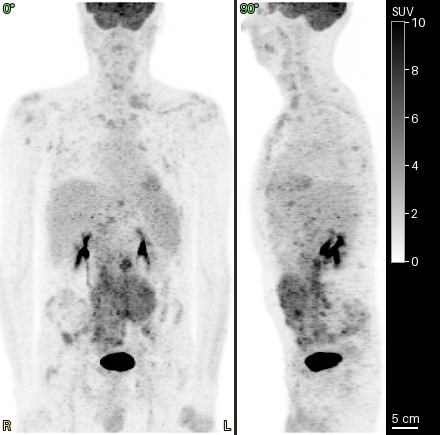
18F-FDG PET projections (MIP), front view first, scale to SUV 10.
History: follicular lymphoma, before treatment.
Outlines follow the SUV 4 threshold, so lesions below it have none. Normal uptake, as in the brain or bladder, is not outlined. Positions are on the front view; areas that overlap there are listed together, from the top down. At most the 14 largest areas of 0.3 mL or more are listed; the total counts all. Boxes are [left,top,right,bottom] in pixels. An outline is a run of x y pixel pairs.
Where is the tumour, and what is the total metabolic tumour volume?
1. Outline 106 248 110 248 108 252 112 254 116 262 120 254 130 256 132 270 128 274 134 272 138 280 144 278 154 290 154 298 156 300 154 304 156 306 154 312 140 324 138 322 134 324 130 320 124 322 126 334 122 338 120 334 122 328 120 322 114 336 124 344 104 352 106 348 104 344 98 342 94 338 96 322 92 316 94 314 94 306 92 304 90 292 98 284 96 282 102 272 96 266 98 258 94 256 102 258 104 262 108 260 106 252 108 250: from the abdomen to the pelvis, on both sides of the midline, 353 mL, SUVmax 10.5.
2. Box [143,323,152,336]: in bone, at the level of the pelvis, on the left, 3.5 mL, SUVmax 9.1.
Total metabolic tumour volume: 356 mL. SUVmax 10.5. The outlined tumour is all below the diaphragm.